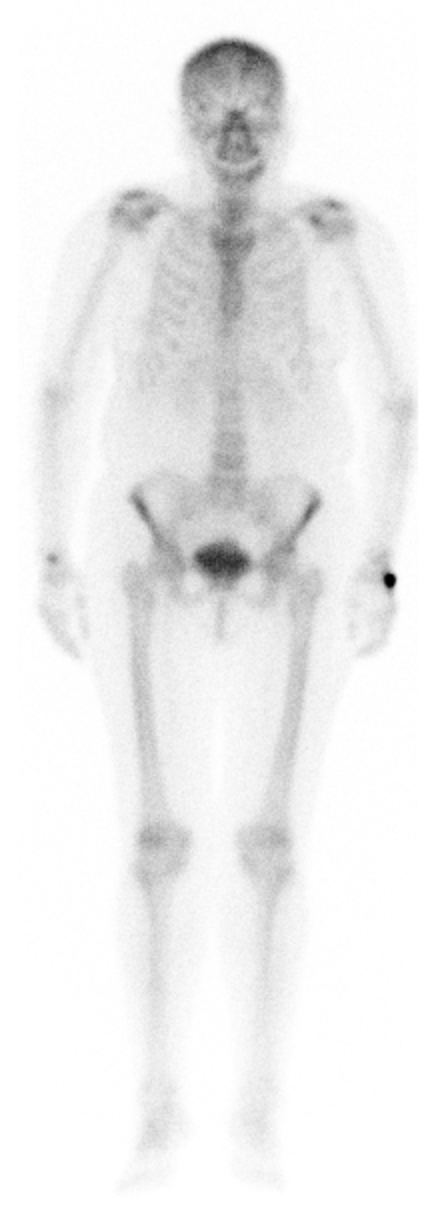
Anterior view.
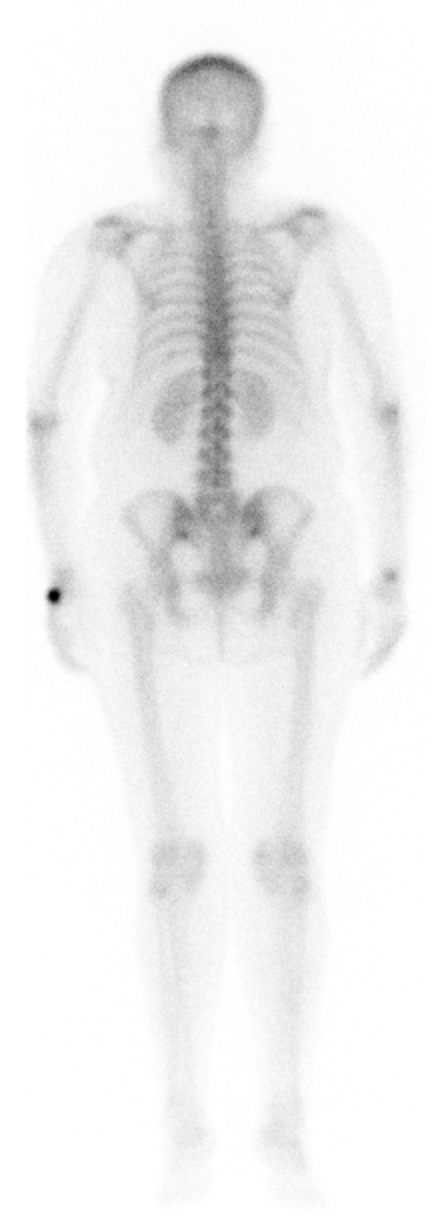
Posterior view.
Whole-body bone scintigraphy with Tc-99m MDP.
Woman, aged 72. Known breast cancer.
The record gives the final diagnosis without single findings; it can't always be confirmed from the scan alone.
Nuclear physician's diagnosis: no bone metastases.